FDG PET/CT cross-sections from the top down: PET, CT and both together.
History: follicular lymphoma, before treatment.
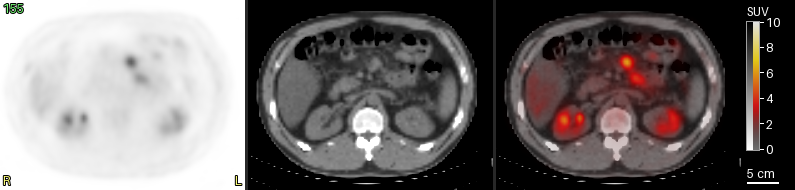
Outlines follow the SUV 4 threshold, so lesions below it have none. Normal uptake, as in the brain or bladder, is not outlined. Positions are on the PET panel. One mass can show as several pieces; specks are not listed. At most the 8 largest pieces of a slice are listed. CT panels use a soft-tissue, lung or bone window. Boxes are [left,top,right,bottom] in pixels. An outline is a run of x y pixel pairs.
Slice 155, abdomen: tumour on the left, box [127,57,135,68], SUVmax 6.3.
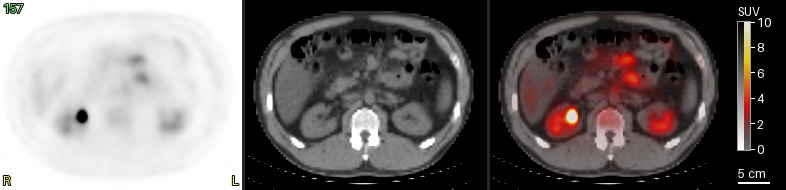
Slice 157, abdomen: tumour on the left, box [132,57,142,63], SUVmax 4.7.
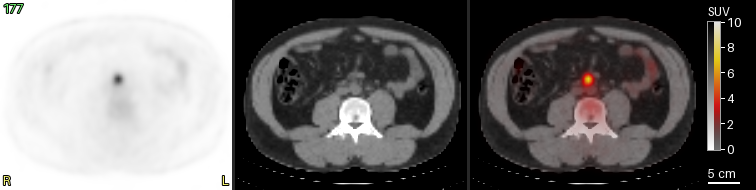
Slice 177, abdomen: tumour near the midline, box [115,75,122,85], SUVmax 7.7.
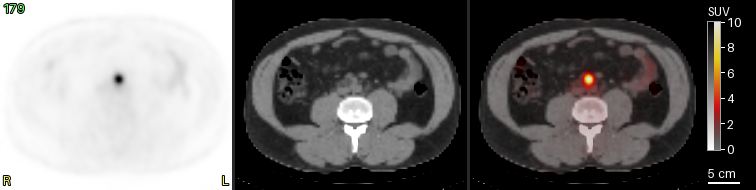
Slice 179, abdomen: tumour near the midline, box [115,75,125,85], SUVmax 11.5.
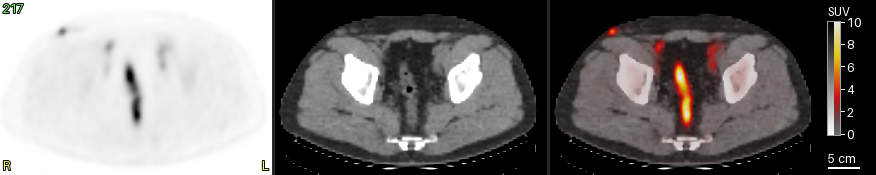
Slice 217, pelvis: tumour on the right, box [60,30,65,35], SUVmax 5.5.
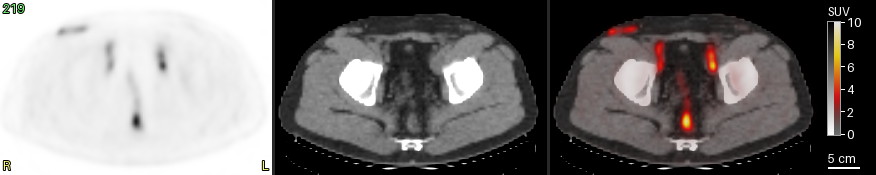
Slice 219, pelvis: tumour on the left, box [160,53,167,70], SUVmax 7.5.
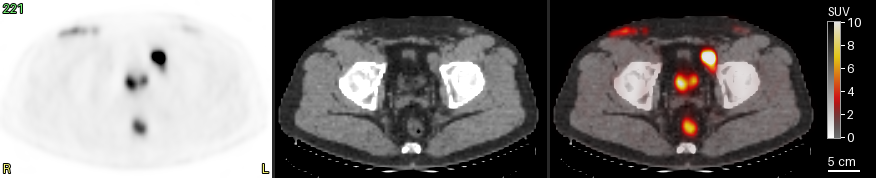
Slice 221, pelvis:
- On the right, box [72,28,77,33], SUVmax 4.9
- On the left, box [150,50,167,70], SUVmax 32.5
On these slices: tumour from the abdomen to the pelvis, on both sides, SUVmax 32.5.